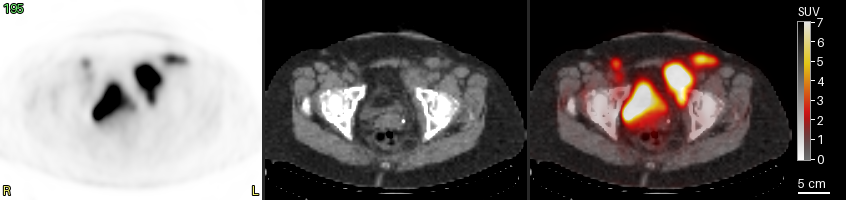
FDG PET/CT cross-sections from the top down: PET, CT and both together.
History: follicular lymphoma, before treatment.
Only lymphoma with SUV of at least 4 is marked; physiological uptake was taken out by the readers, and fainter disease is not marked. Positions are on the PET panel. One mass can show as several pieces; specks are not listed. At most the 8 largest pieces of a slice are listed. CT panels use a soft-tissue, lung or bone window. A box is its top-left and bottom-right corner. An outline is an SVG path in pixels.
Slice 195, pelvis:
- In the groin or lower iliac region, on the left, outline M143 62L135 68V80L140 90L145 92L147 102L152 105L155 102L157 89L162 85V75L150 63Z, SUVmax 14.8
- In the groin or lower iliac region, on the left, box (165, 55), (182, 63), SUVmax 5.9
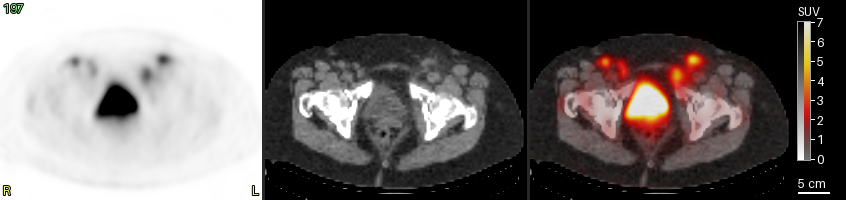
Slice 197, pelvis:
- On the left, box (145, 70), (150, 80), SUVmax 4.5
- In the groin or lower iliac region, on the left, box (160, 55), (167, 63), SUVmax 5.5
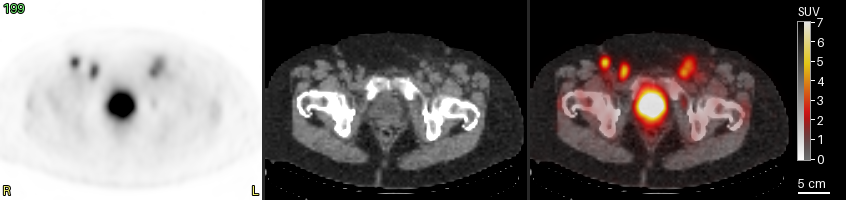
Slice 199, pelvis:
- In the groin or lower iliac region, on the right, box (72, 60), (77, 65), SUVmax 5.2
- In the groin or lower iliac region, on the right, box (92, 67), (97, 75), SUVmax 5.1
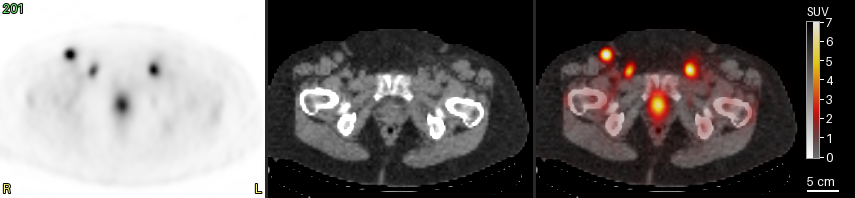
Slice 201, pelvis:
- In the groin or lower iliac region, on the right, box (65, 50), (75, 60), SUVmax 8.1
- In the groin or lower iliac region, on the right, box (90, 68), (95, 75), SUVmax 5.3
- In the groin or lower iliac region, on the left, box (150, 65), (158, 75), SUVmax 7.3
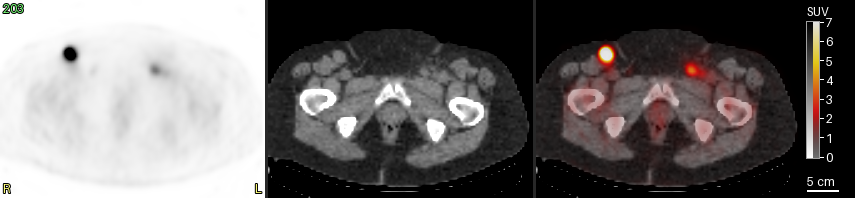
Slice 203, pelvis: tumour in the groin or lower iliac region, on the right, box (62, 48), (78, 63), SUVmax 13.1.
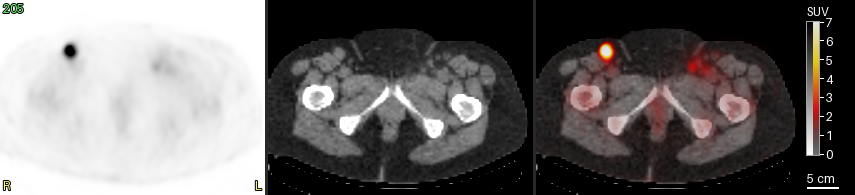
Slice 205, pelvis: tumour in the groin or lower iliac region, on the right, box (65, 45), (77, 58), SUVmax 10.8.
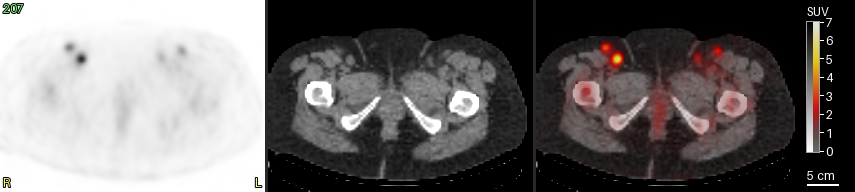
Slice 207, pelvis: tumour in the groin or lower iliac region, on the right, box (77, 55), (85, 62), SUVmax 6.2.
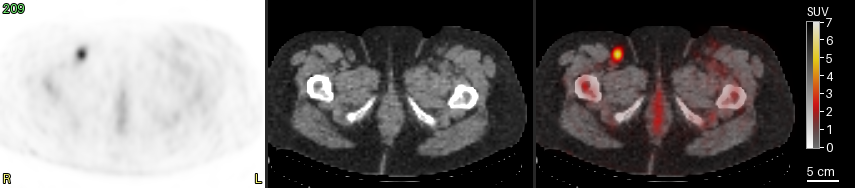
Slice 209, thighs: tumour in the groin or lower iliac region, on the right, box (77, 50), (85, 58), SUVmax 6.0.
These slices show tumour from the pelvis to the thighs, in the groin or lower iliac region, on both sides; the highest SUV on them is 14.8.